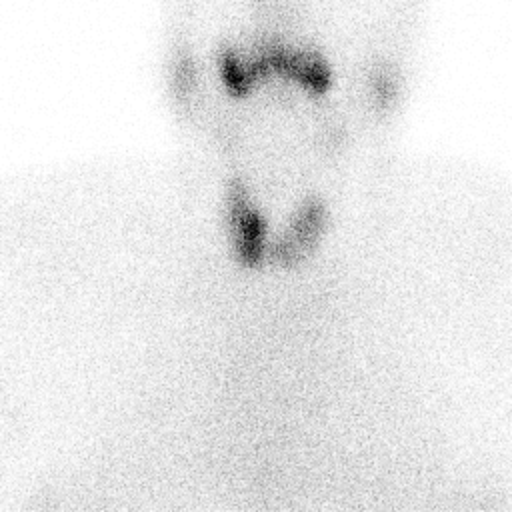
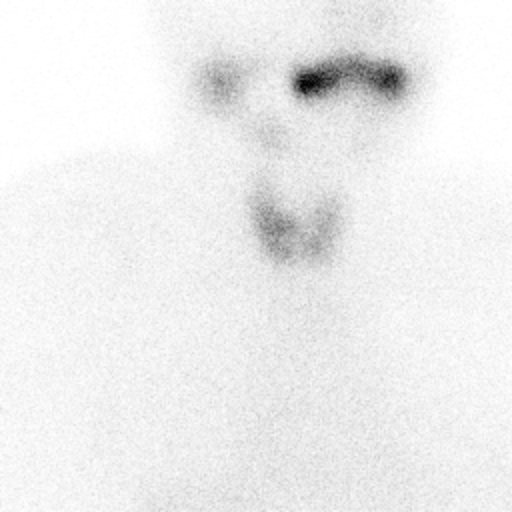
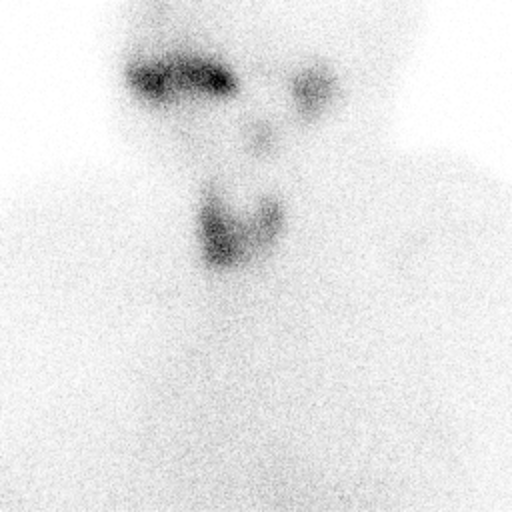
Tc-99m pertechnetate thyroid scan.
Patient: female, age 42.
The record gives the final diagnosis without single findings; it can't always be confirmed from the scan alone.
Views: anterior, right anterior oblique and left anterior oblique
Diagnosis: multinodular goiter